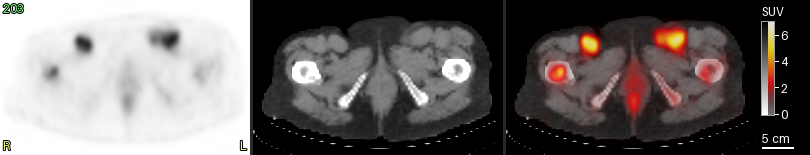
Axial 18F-FDG PET/CT slices; each shows PET in inverted grey, CT and fused PET/CT.
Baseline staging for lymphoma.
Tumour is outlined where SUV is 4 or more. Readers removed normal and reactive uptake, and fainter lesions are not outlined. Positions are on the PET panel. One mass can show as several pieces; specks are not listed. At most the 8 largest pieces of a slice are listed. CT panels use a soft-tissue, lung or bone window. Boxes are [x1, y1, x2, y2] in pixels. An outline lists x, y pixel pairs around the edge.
Slice 203, pelvis: tumour in bone, on the right, box [52, 70, 57, 75], SUVmax 4.6; in the groin or lower iliac region, on the right, box [75, 37, 92, 52], SUVmax 6.0; in the groin or lower iliac region, on the left, box [160, 32, 178, 48], SUVmax 6.1.
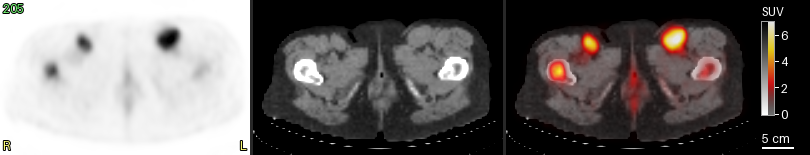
Slice 205, thighs: tumour in bone, on the right, box [47, 67, 57, 75], SUVmax 5.2; in the groin or lower iliac region, on the right, box [78, 37, 90, 50], SUVmax 5.6; in the groin or lower iliac region, on the left, box [157, 30, 180, 50], SUVmax 7.7.
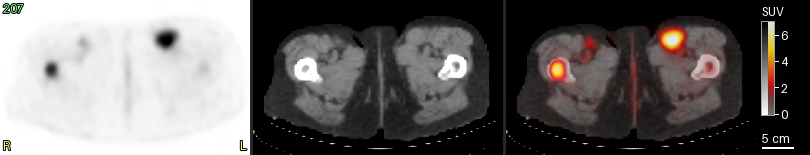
Slice 207, thighs: tumour in bone, on the right, box [47, 65, 58, 75], SUVmax 6.1; in the groin or lower iliac region, on the left, box [157, 32, 177, 48], SUVmax 8.2.
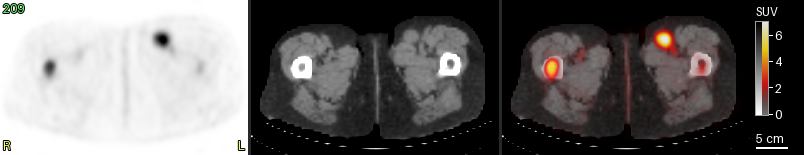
Slice 209, thighs: tumour in bone, on the right, box [45, 62, 55, 75], SUVmax 5.5; in the groin or lower iliac region, on the left, box [155, 32, 168, 47], SUVmax 8.0.
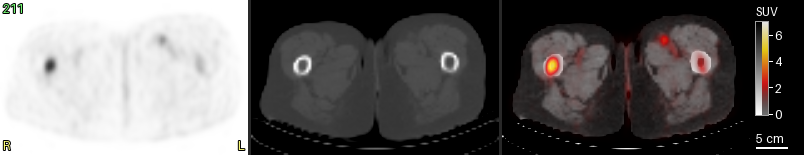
Slice 211, thighs: tumour in bone, on the right, box [45, 60, 55, 70], SUVmax 5.5.
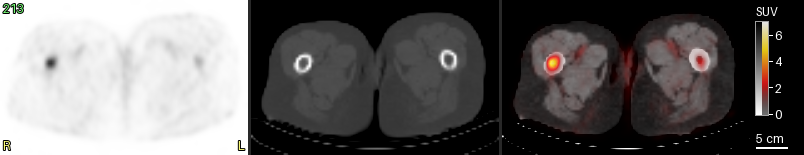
Slice 213, thighs: tumour in bone, on the right, box [48, 60, 55, 68], SUVmax 5.6.
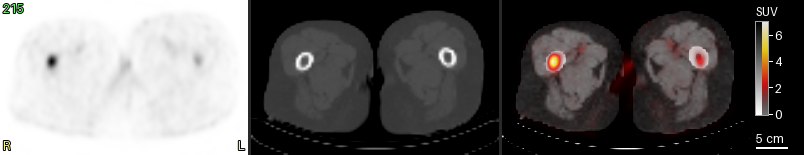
Slice 215, thighs: tumour in bone, on the right, box [48, 57, 55, 67], SUVmax 7.1.
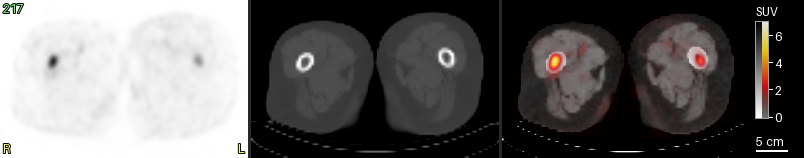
Slice 217, thighs: tumour in bone, on the right, box [50, 58, 58, 65], SUVmax 6.2.
These slices show tumour from the pelvis to the thighs, in the groin or lower iliac region and bone, on both sides; the highest SUV on them is 8.2.
Histology: follicular lymphoma.